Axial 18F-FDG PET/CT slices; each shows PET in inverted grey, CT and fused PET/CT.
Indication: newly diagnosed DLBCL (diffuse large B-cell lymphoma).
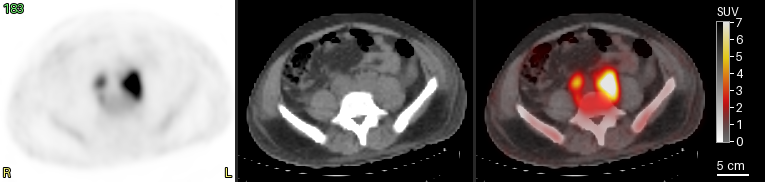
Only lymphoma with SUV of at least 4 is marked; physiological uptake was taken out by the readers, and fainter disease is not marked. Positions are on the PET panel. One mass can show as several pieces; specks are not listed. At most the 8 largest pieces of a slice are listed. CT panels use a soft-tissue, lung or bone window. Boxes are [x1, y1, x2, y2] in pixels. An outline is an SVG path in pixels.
Slice 183, pelvis: tumour on the left, outline M134 70L123 77L122 89L133 100H139L143 96V86L140 83V75Z, SUVmax 11.2.
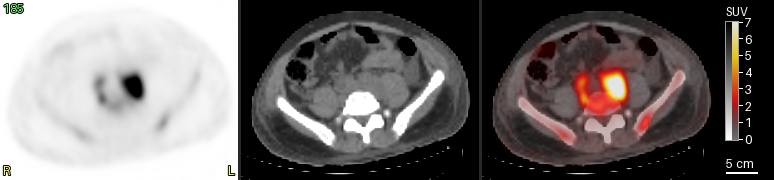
Slice 185, pelvis: tumour on the left, outline M135 71L131 75H126L120 81L129 98L140 100L143 97V81Z, SUVmax 9.3.
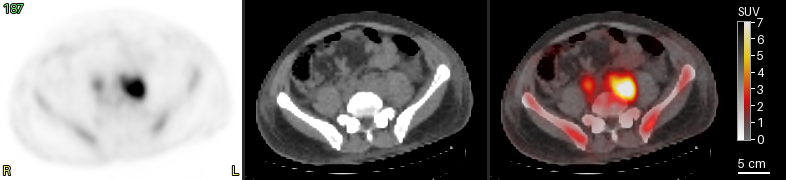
Slice 187, pelvis: tumour on the left, outline M123 76L122 89L131 98L142 100L145 97V83L138 77L129 80Z, SUVmax 9.1.
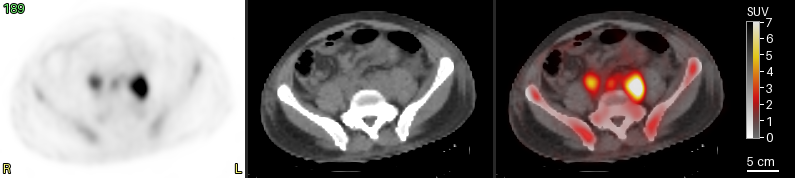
Slice 189, pelvis: tumour on the right, box [90, 78, 100, 88], SUVmax 4.9; on the left, box [130, 75, 148, 100], SUVmax 9.7.
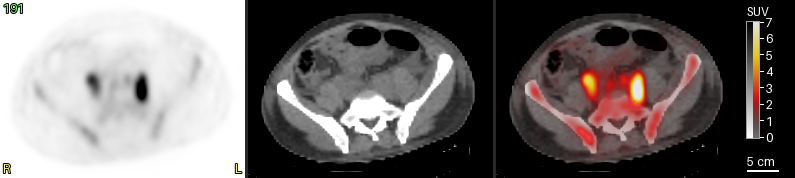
Slice 191, pelvis: tumour on the right, box [87, 75, 98, 90], SUVmax 5.9; on the left, box [135, 75, 148, 103], SUVmax 10.2.
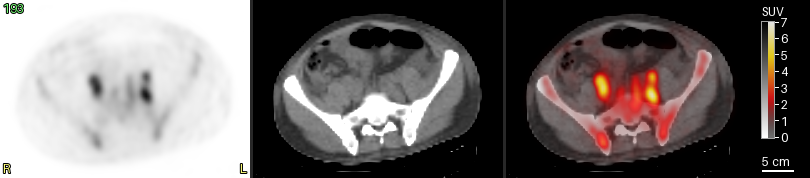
Slice 193, pelvis: tumour on the right, box [90, 78, 102, 95], SUVmax 5.8; on the left, box [140, 88, 150, 103], SUVmax 6.5; on the left, box [145, 75, 148, 80], SUVmax 4.8.
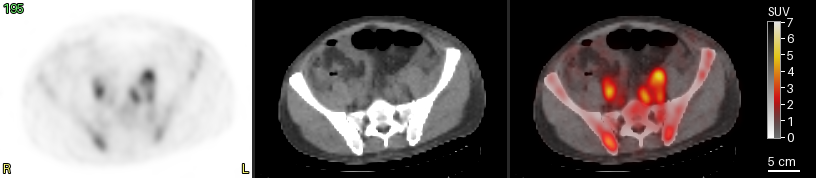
Slice 195, pelvis: tumour on the right, box [97, 88, 102, 95], SUVmax 4.7; on the left, box [145, 73, 152, 80], SUVmax 5.4.
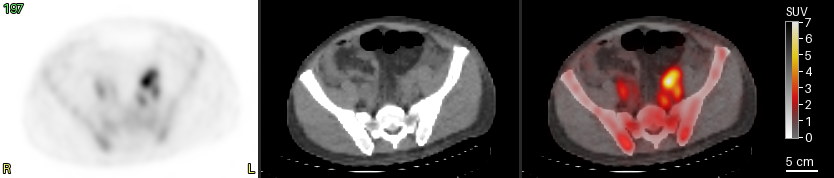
Slice 197, pelvis: tumour on the left, outline M152 70L140 81L144 88H149L155 80V73Z, SUVmax 7.2.
On these slices: tumour at the level of the pelvis, on both sides, SUVmax 11.2.